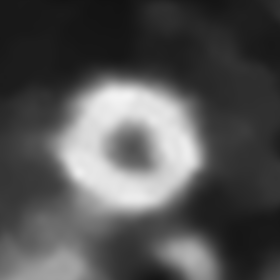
Cardiac SPECT, 99mTc-sestamibi.
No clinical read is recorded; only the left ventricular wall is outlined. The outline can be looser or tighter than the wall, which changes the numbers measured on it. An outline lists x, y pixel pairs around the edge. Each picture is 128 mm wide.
On short-axis slices the anterior wall is at the top and the septum on the left; the apex points right on the vertical and up on the horizontal long axis.
Short axis, apical third.
Wall outline [102, 78, 160, 83, 188, 103, 192, 128, 204, 147, 204, 156, 197, 175, 189, 182, 187, 194, 176, 203, 79, 204, 70, 195, 50, 140, 62, 131, 75, 93]; cavity [119, 138, 145, 143, 148, 157, 117, 159, 114, 152].
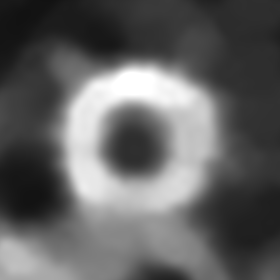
Short axis, mid-ventricle.
Wall outline [122, 58, 171, 63, 213, 94, 221, 159, 202, 197, 183, 211, 82, 211, 71, 198, 60, 164, 57, 136, 65, 93, 81, 72, 103, 69]; cavity [135, 114, 159, 128, 163, 144, 161, 158, 146, 176, 124, 175, 108, 153, 108, 139, 116, 117].
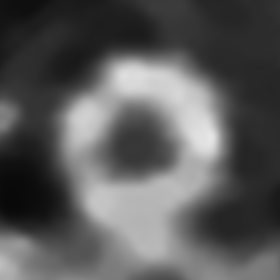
Short axis, basal third.
Wall outline [112, 60, 182, 60, 199, 72, 215, 95, 222, 117, 223, 160, 204, 197, 180, 218, 88, 218, 82, 213, 76, 171, 62, 154, 63, 109, 70, 97, 82, 95, 94, 86, 100, 72]; cavity [132, 108, 157, 114, 174, 146, 172, 161, 151, 174, 117, 174, 97, 157, 98, 146, 111, 135, 115, 118].
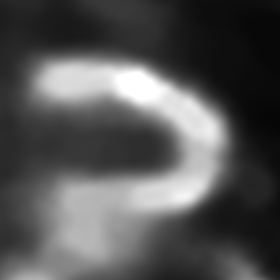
Vertical long-axis slice.
Wall outline [114, 55, 145, 61, 158, 72, 195, 89, 212, 106, 228, 132, 225, 170, 201, 200, 53, 223, 48, 218, 46, 203, 61, 179, 102, 172, 132, 177, 167, 171, 173, 164, 173, 140, 162, 127, 121, 108, 46, 108, 36, 99, 32, 79, 36, 68].
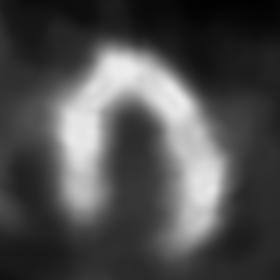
Horizontal long-axis slice.
Wall outline [122, 44, 146, 51, 164, 70, 181, 77, 197, 96, 198, 110, 213, 128, 214, 142, 231, 164, 223, 188, 221, 222, 197, 244, 177, 246, 171, 240, 170, 159, 162, 147, 160, 120, 147, 106, 121, 103, 111, 110, 107, 184, 99, 202, 80, 214, 63, 195, 63, 183, 57, 173, 59, 151, 49, 121, 50, 106, 94, 67, 102, 48].
Outlined in 3D, the left ventricular wall measures 253 mL.